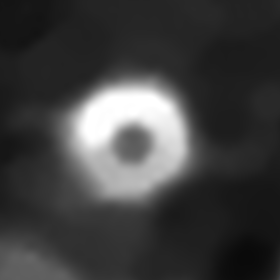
Cardiac SPECT, 99mTc-sestamibi at rest.
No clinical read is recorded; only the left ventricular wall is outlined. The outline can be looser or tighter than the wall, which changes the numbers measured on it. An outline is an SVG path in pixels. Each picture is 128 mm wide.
On short-axis slices the anterior wall is at the top and the septum on the left; the apex points right on the vertical and up on the horizontal long axis.
Apical short-axis slice.
Wall outline M144 66L183 89L188 110L197 123L196 167L176 188L167 190L148 207H93L70 193L69 177L55 148L57 117L101 77Z.
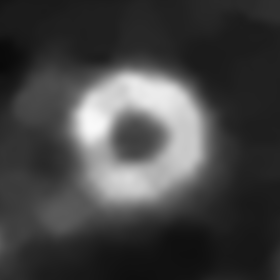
Short axis, mid-ventricle.
Wall outline M124 64L159 65L172 73L191 76L217 116L218 157L205 185L178 204L161 206L145 215L111 214L102 206L86 203L83 185L69 164V148L60 121L71 84L85 74Z; cavity M131 127H144L150 133L149 141L138 151L121 142Z.
Mean counts as a share of the ventricle's peak: anterior wall 67%, lateral wall 58%, inferior wall 58% and septum 60%.
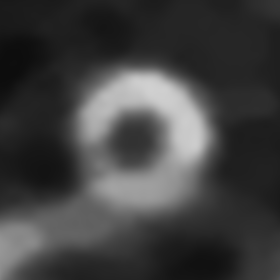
Short axis, basal third.
Wall outline M113 64H162L197 82L211 101L218 120L214 154L198 197L177 213H159L146 222L118 221L98 199L95 183L82 171L71 103L89 87L93 74Z; cavity M131 117L144 119L151 147L138 159L125 160L109 143Z.
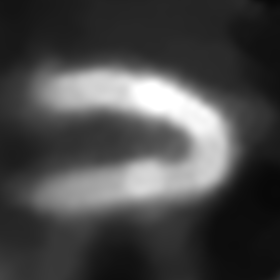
Vertical long-axis slice.
Wall outline M115 58L131 64L149 63L158 69L176 67L186 80L200 81L225 98L240 115L244 151L231 178L218 191L203 195L194 204L71 224L48 217L32 207L30 187L35 178L56 165L77 162L86 155L102 158L125 154L135 145L151 149L154 138L136 126L120 120L102 121L93 115L46 121L28 108L27 78L34 71Z.
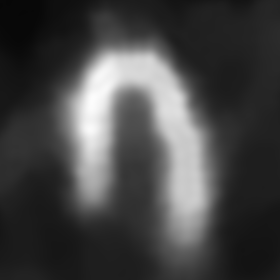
Horizontal long axis.
Wall outline M127 35L147 36L190 77L197 106L210 120L211 132L217 139L219 193L213 202L202 251L189 264L159 238L153 221L151 151L134 110L123 119L125 139L119 148L120 183L116 190L96 211L89 210L71 192L69 157L57 131L56 101L114 37Z.
Outlined in 3D, the left ventricular wall measures 281 mL.